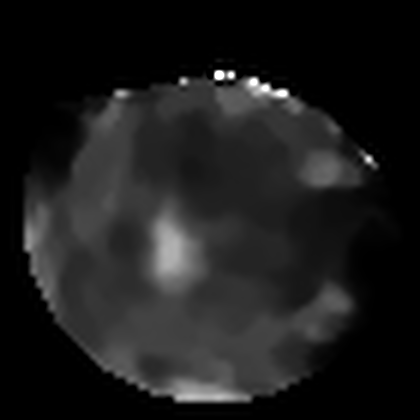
Tc-99m MIBI myocardial perfusion SPECT, CZT camera.
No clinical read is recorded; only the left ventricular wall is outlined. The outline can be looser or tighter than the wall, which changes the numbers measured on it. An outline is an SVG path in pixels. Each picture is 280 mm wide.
The front of the chest is at the top and the patient's left on the right.
Transaxial slice 1 of 7, from the top down, 12 mm apart.
Wall outline M160 228H170L185 243V266L176 275H165L156 266V232Z.
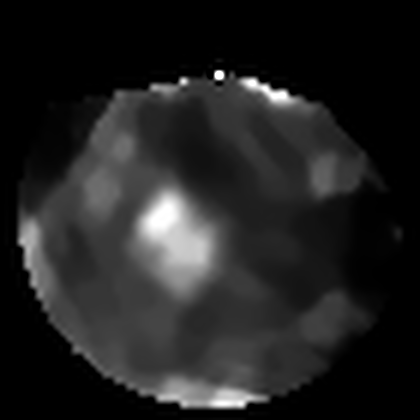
Slice 2.
Wall outline M165 192H176L183 198L209 237V265L194 275H177L164 268L160 258L138 236V225L151 200Z.
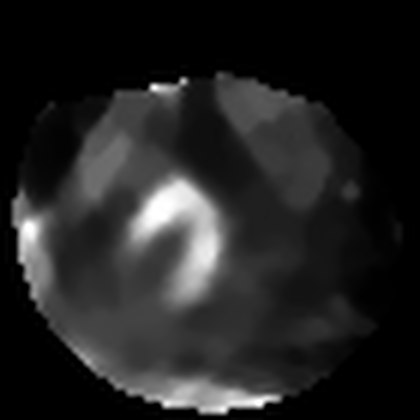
Slice 3.
Wall outline M171 180H188L213 204L215 224L221 231V248L215 255L209 284L188 299L181 297L180 285L186 278V243L192 236L191 224L171 221L146 239L132 235V225L144 206L146 192Z.
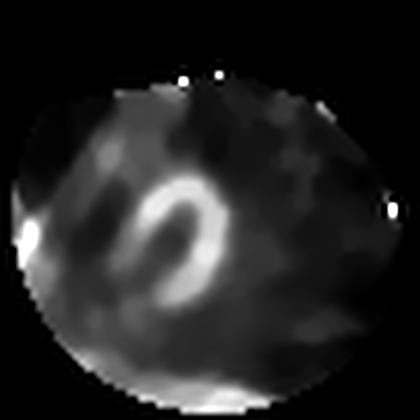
Slice 4.
Wall outline M166 174H200L227 207V259L216 266L209 284L194 299H166L162 291L169 278L179 273L186 260V249L198 236L197 212L181 205L168 211L142 237L132 230L138 201L150 188L159 185Z.
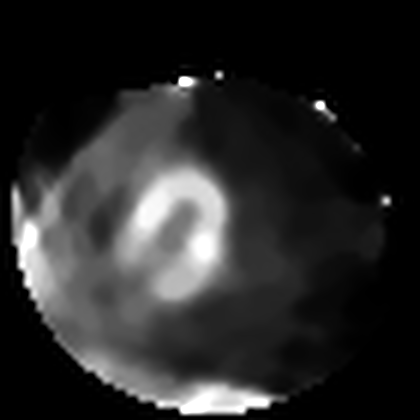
Slice 5.
Wall outline M171 168H194L227 201V218L221 225V260L188 299L158 298L156 279L178 257L186 242V231L198 218L191 205L183 203L169 216L153 245L140 257H129L122 250L126 225L138 195L156 176Z.
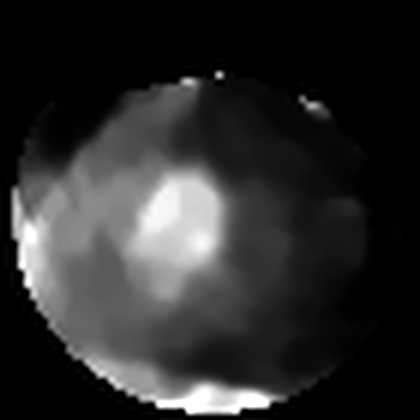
Slice 6.
Wall outline M183 168L200 174L215 189L221 201V242L209 267L188 270L183 281L165 293L156 284L155 266L127 255L126 231L146 192L165 174H176Z.
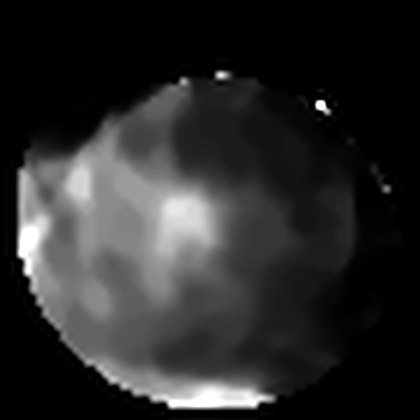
Slice 7.
Wall outline M181 188L201 198L215 224L207 244L189 239L169 255L152 244L156 236L152 223L162 206L163 194L175 198Z.
Outlined in 3D, the left ventricular wall measures 194 mL.